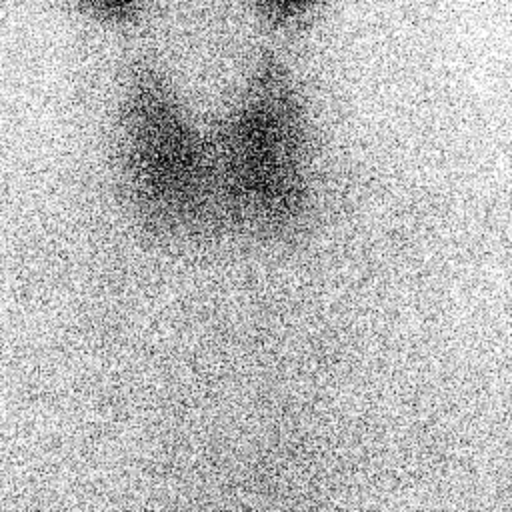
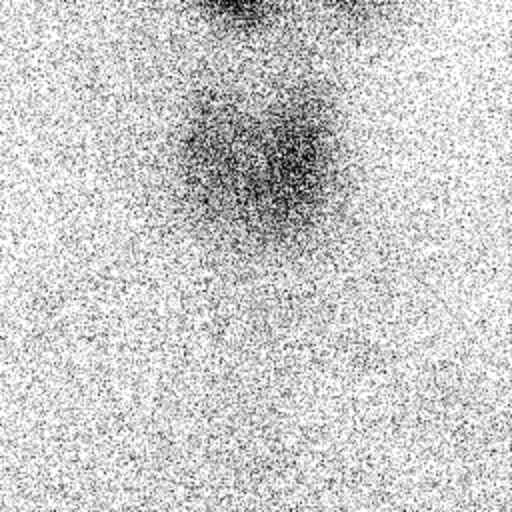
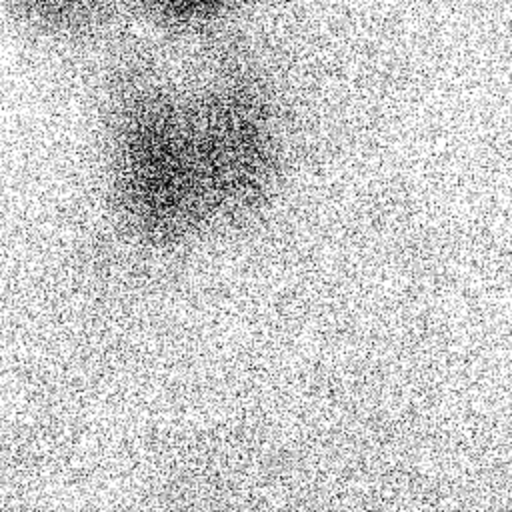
Thyroid scintigraphy with Tc-99m pertechnetate.
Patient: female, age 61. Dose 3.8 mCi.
Anterior, right anterior oblique and left anterior oblique views.
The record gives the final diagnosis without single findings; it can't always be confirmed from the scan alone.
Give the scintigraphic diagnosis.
Multinodular goiter.